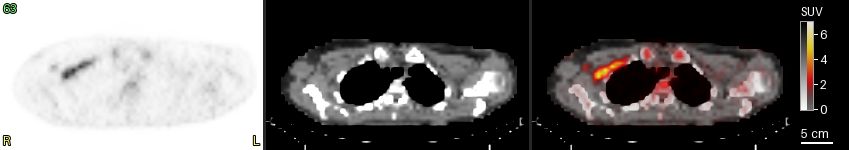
PET/CT with FDG, axial slices, top to bottom.
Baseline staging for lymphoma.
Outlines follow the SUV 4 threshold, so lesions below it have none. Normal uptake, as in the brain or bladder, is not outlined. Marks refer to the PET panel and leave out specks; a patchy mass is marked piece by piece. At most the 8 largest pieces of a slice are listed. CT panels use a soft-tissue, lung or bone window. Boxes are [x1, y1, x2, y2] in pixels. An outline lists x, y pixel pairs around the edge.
Slice 63, chest: tumour on the right, box [65, 68, 75, 79], SUVmax 5.8; on the right, box [79, 62, 89, 68], SUVmax 5.5.
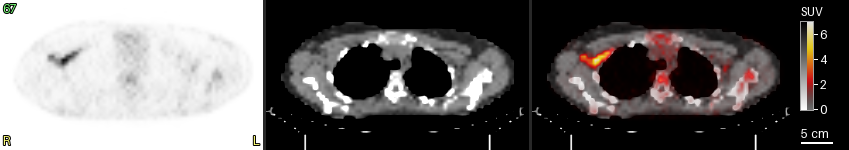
Slice 67, chest: tumour on the right, box [61, 51, 78, 65], SUVmax 6.8.
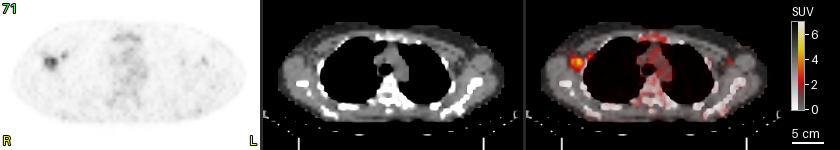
Slice 71, chest: tumour in the axilla, on the right, box [51, 58, 55, 65], SUVmax 5.3.
These slices show tumour at the level of the chest, partly in the axilla, on the right; the highest SUV on them is 6.8.
Tissue diagnosis: diffuse large B-cell lymphoma.